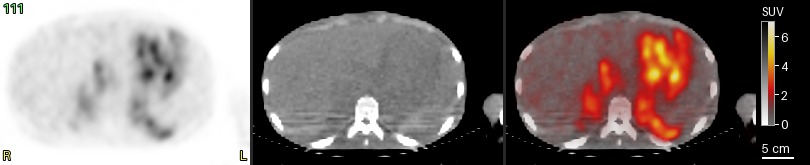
Axial 18F-FDG PET/CT slices; each shows PET in inverted grey, CT and fused PET/CT.
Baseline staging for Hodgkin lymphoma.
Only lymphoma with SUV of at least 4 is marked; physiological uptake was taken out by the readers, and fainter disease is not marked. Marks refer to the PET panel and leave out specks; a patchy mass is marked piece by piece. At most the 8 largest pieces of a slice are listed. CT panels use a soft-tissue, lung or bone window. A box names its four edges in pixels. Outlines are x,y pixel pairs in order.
Slice 111, abdomen: tumour on the left, box left=137, top=40, right=145, bottom=57, SUVmax 4.9; on the left, box left=142, top=67, right=155, bottom=82, SUVmax 6.1; on the left, outline [151,42,147,48,152,59,156,65,164,65,165,61,158,51,158,44], SUVmax 5.7; in the spleen, box left=165, top=65, right=175, bottom=83, SUVmax 6.6.
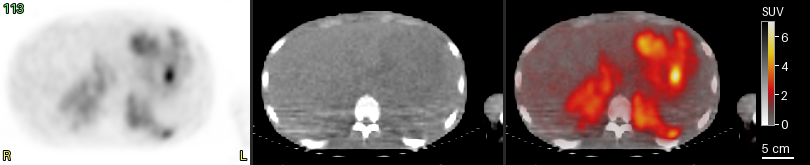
Slice 113, abdomen: tumour on the left, outline [135,38,132,44,140,54,145,49,143,41], SUVmax 4.6; in the spleen, box left=165, top=67, right=175, bottom=83, SUVmax 7.0.
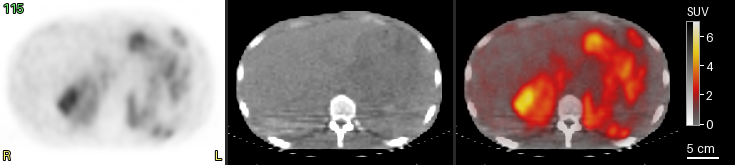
Slice 115, abdomen: tumour on the right, box left=60, top=90, right=80, bottom=113, SUVmax 5.5; on the left, box left=132, top=35, right=145, bottom=47, SUVmax 4.6.
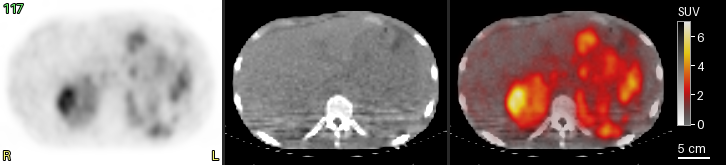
Slice 117, abdomen: tumour on the right, outline [66,87,57,101,63,115,69,115,77,105,75,88], SUVmax 6.6; on the left, box left=135, top=37, right=142, bottom=42, SUVmax 4.2; in the spleen, box left=180, top=78, right=185, bottom=88, SUVmax 4.5.
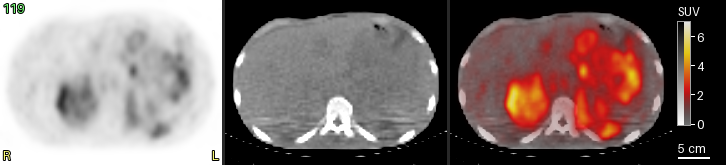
Slice 119, abdomen: tumour on the right, outline [65,87,60,90,60,96,57,99,57,106,63,115,67,112,67,102,68,100,71,103,75,102,72,93], SUVmax 5.8; on the right, box left=82, top=90, right=90, bottom=100, SUVmax 4.2; in the spleen, box left=177, top=70, right=187, bottom=85, SUVmax 4.9.
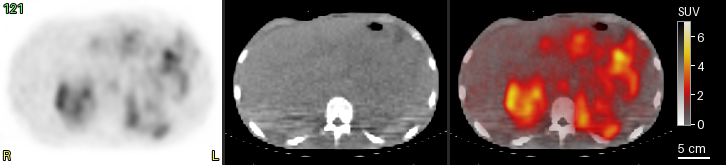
Slice 121, abdomen: tumour on the right, box left=57, top=87, right=67, bottom=110, SUVmax 5.2; on the right, box left=75, top=100, right=82, bottom=115, SUVmax 4.5; on the right, box left=82, top=90, right=90, bottom=98, SUVmax 4.6; on the left, box left=130, top=115, right=135, bottom=123, SUVmax 4.3.
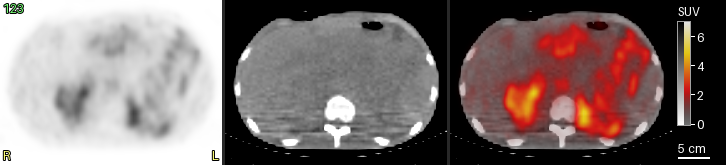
Slice 123, abdomen: tumour on the right, outline [85,86,77,96,75,116,80,112,82,99,87,97], SUVmax 5.0; on the left, box left=130, top=105, right=140, bottom=125, SUVmax 5.2.
On these slices: tumour at the level of the abdomen, partly in the spleen, on both sides, SUVmax 7.0.